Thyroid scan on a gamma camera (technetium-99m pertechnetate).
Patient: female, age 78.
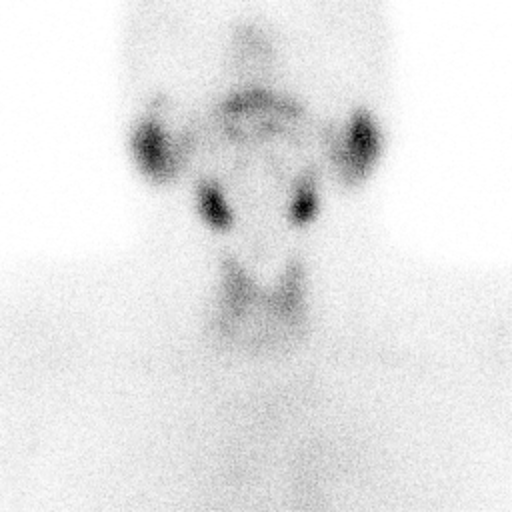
Anterior.
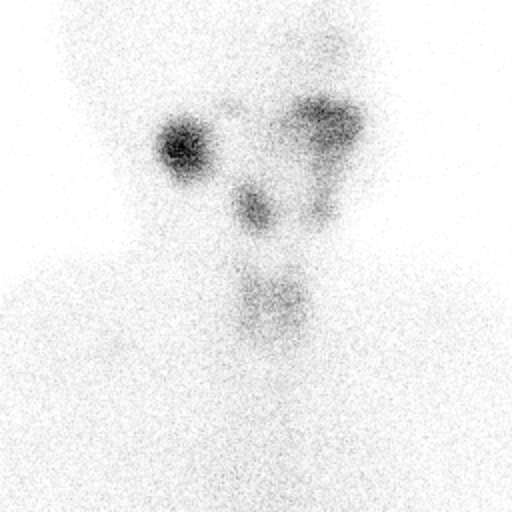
RAO.
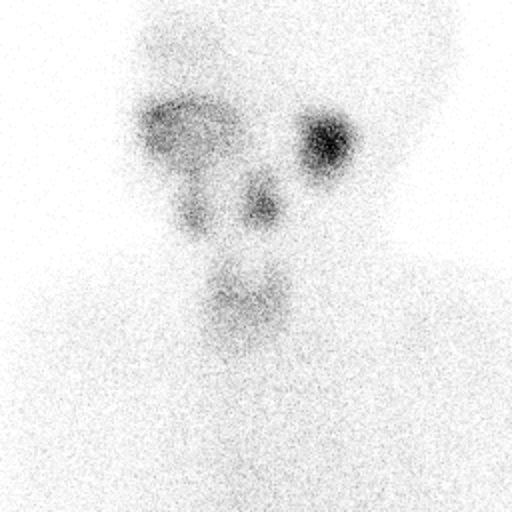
LAO.
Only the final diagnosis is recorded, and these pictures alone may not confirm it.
{"views": ["anterior", "right anterior oblique", "left anterior oblique"], "diagnosis": "multinodular goiter"}